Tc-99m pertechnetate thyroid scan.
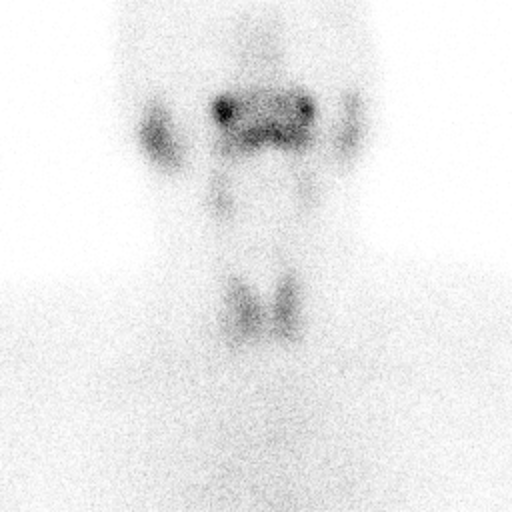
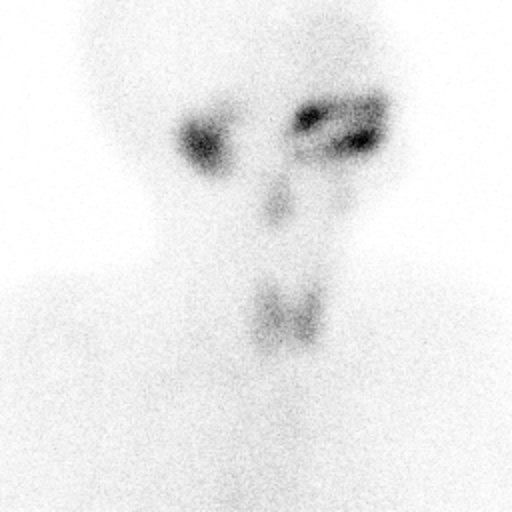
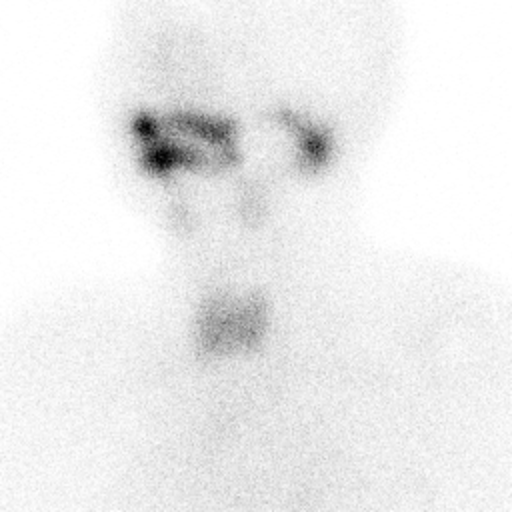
Anterior, right anterior oblique and left anterior oblique views.
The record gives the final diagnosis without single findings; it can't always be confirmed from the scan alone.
Final read: normal (preserved) thyroid gland.